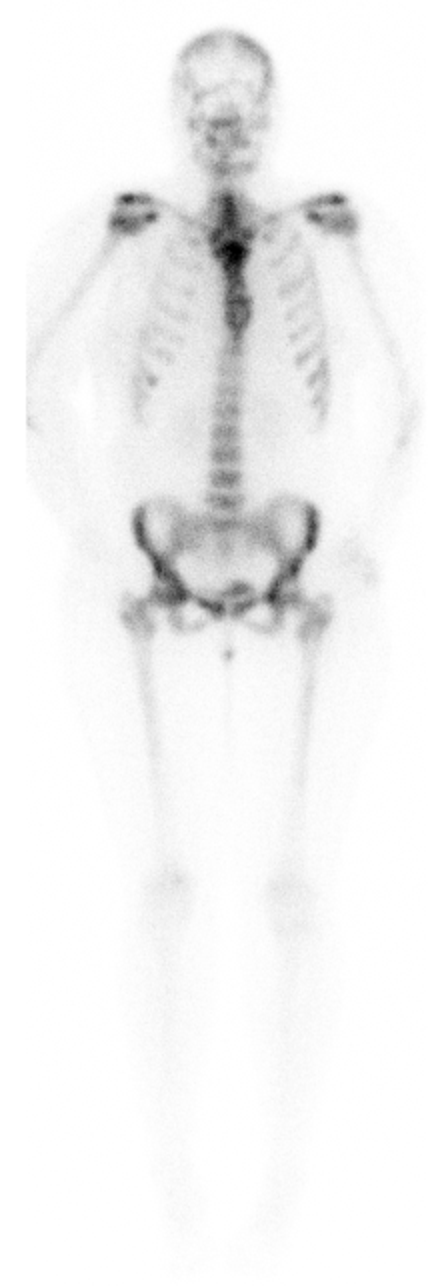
Anterior projection.
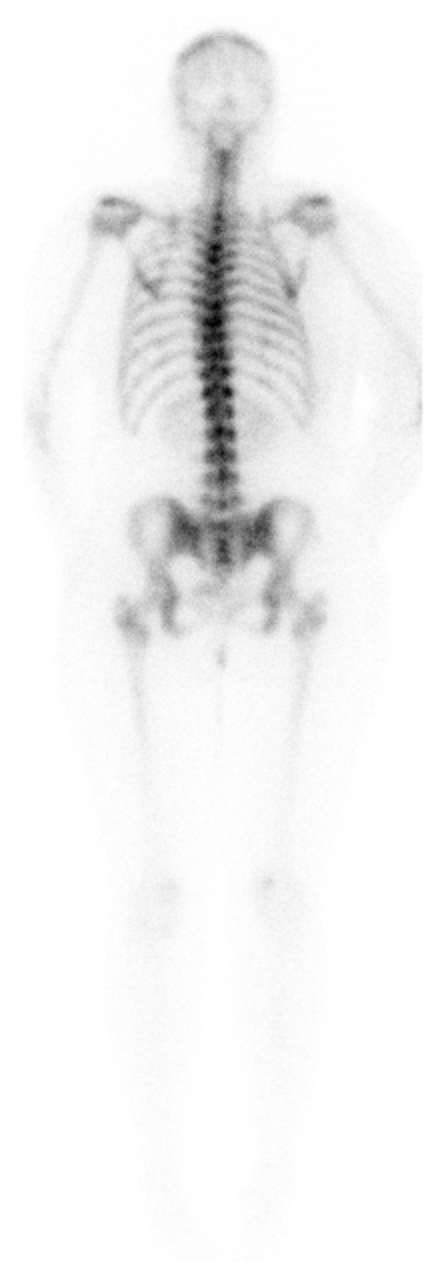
Posterior projection.
Whole-body bone scintigraphy with Tc-99m MDP.
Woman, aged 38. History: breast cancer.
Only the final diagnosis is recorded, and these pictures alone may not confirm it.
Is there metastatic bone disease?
Yes, bone metastases.